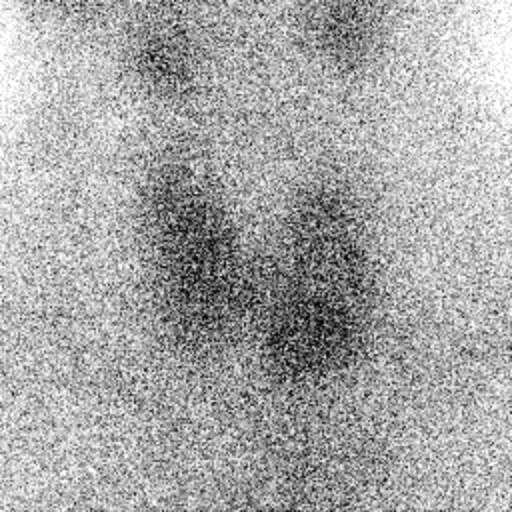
Anterior.
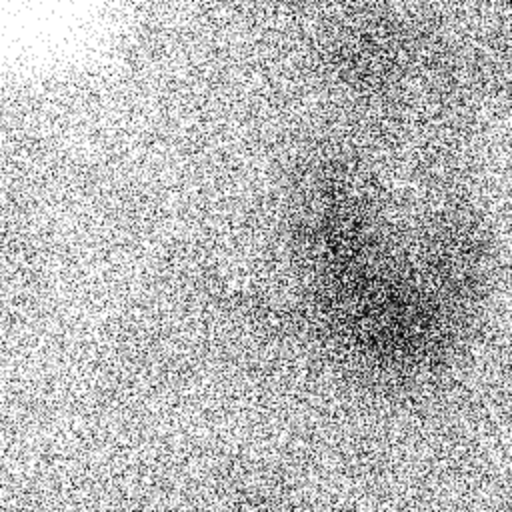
RAO.
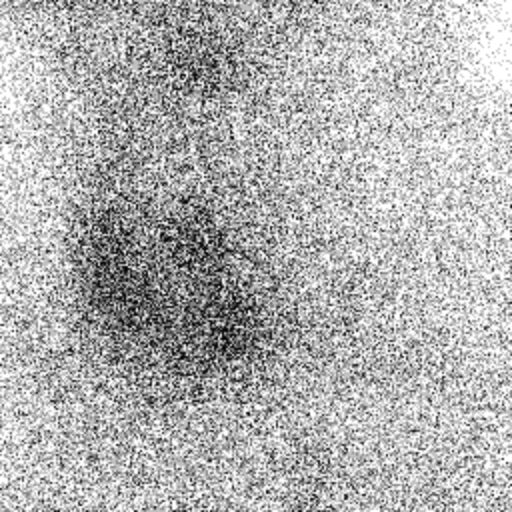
LAO.
Tc-99m pertechnetate thyroid scan.
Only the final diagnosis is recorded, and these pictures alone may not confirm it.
Conclusion: multinodular goiter.